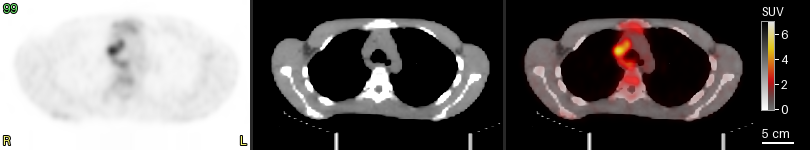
Axial 18F-FDG PET/CT slices; each shows PET in inverted grey, CT and fused PET/CT.
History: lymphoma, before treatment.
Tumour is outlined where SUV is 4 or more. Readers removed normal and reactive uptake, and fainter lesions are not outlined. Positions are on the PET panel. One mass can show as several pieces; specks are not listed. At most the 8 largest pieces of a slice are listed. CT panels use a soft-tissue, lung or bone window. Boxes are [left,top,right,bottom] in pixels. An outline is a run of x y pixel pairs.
Slice 99, chest: tumour in the mediastinum, on the right, box [110,43,123,55], SUVmax 5.7.
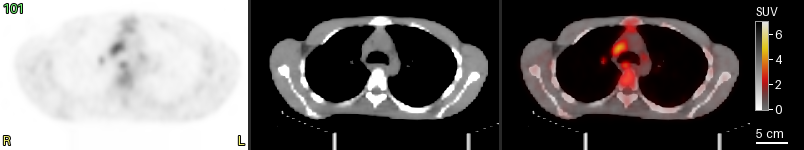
Slice 101, chest: tumour in the mediastinum, on the right, box [115,45,120,50], SUVmax 4.5.
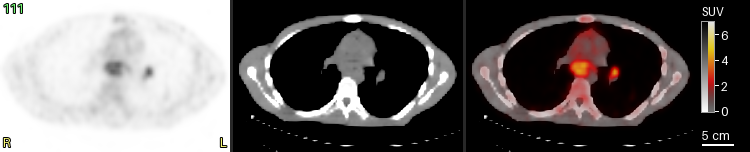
Slice 111, chest: tumour on the left, box [147,70,150,75], SUVmax 4.4.
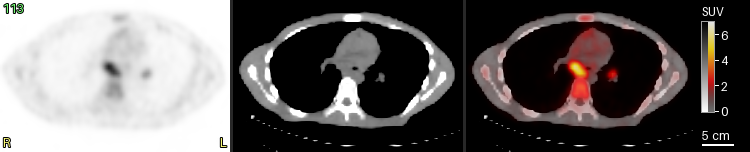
Slice 113, chest: tumour in the mediastinum, near the midline, outline 108 62 105 69 111 75 117 75 115 65, SUVmax 6.1.
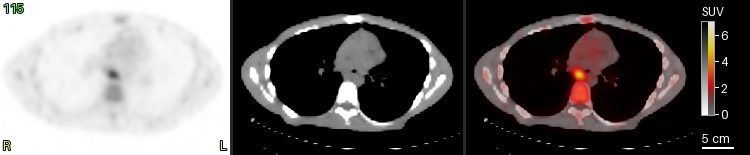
Slice 115, diaphragm: tumour near the midline, box [110,72,118,78], SUVmax 5.0.
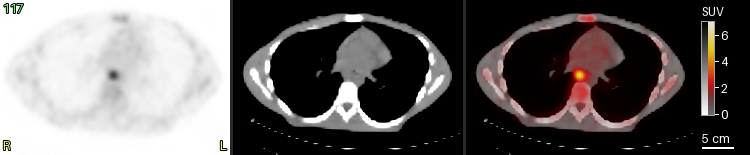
Slice 117, diaphragm: tumour near the midline, box [110,72,118,80], SUVmax 5.5.
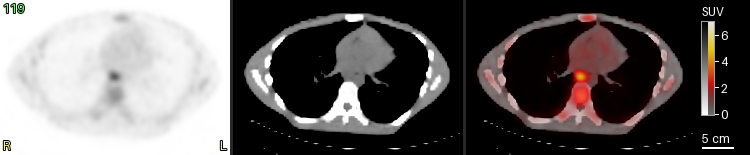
Slice 119, diaphragm: tumour near the midline, box [112,75,118,80], SUVmax 4.7.
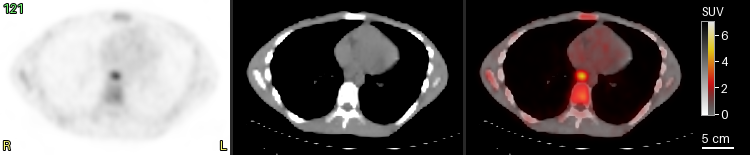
Slice 121, diaphragm: tumour near the midline, box [113,73,120,78], SUVmax 5.0.
On these slices: tumour from the chest to the diaphragm, partly in the mediastinum, on both sides, SUVmax 6.1.
Tissue diagnosis: Hodgkin lymphoma.